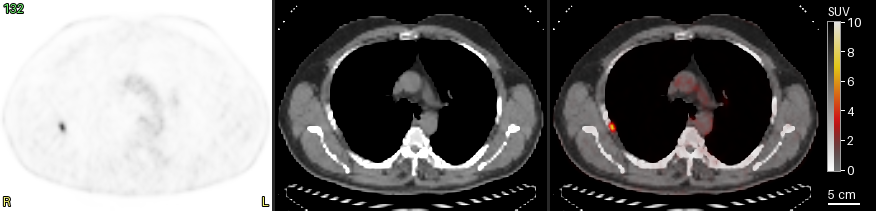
FDG PET/CT cross-sections from the top down: PET, CT and both together.
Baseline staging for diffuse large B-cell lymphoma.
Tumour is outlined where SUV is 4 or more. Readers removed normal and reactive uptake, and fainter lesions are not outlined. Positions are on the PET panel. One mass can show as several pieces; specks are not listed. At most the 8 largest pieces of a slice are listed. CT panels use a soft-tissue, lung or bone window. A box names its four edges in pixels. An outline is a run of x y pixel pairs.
Slice 132, chest: tumour in the axilla, on the right, box left=59, top=125, right=66, bottom=130, SUVmax 7.5.
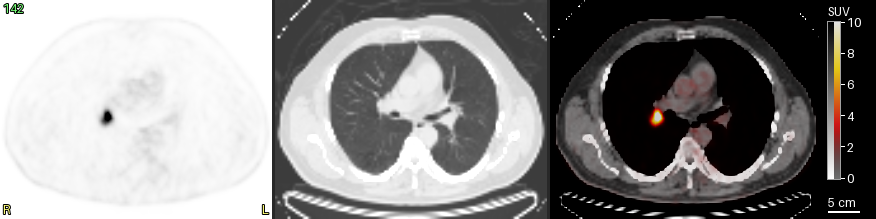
Slice 142, chest: tumour on the right, box left=102, top=109, right=114, bottom=125, SUVmax 17.9.
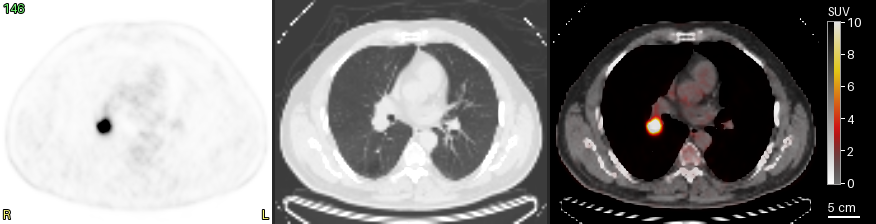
Slice 146, chest: tumour on the right, box left=97, top=117, right=112, bottom=135, SUVmax 20.8.
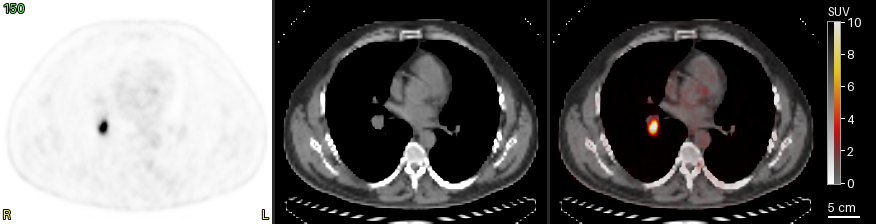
Slice 150, chest: tumour on the right, box left=99, top=120, right=109, bottom=135, SUVmax 14.1.
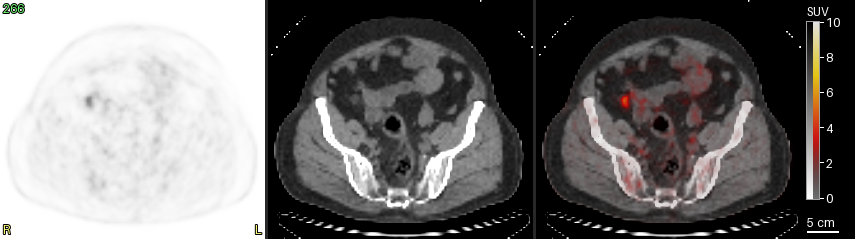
Slice 266, pelvis: tumour on the right, box left=87, top=97, right=92, bottom=104, SUVmax 5.1.
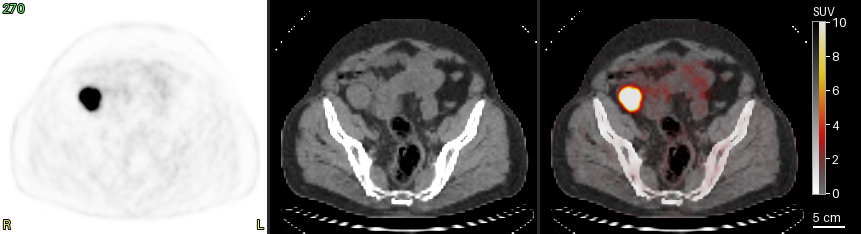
Slice 270, pelvis: tumour on the right, outline 85 86 79 92 79 101 84 109 96 112 102 106 102 92 95 86, SUVmax 20.2.
On these slices: tumour from the chest to the pelvis, on the right, SUVmax 20.8.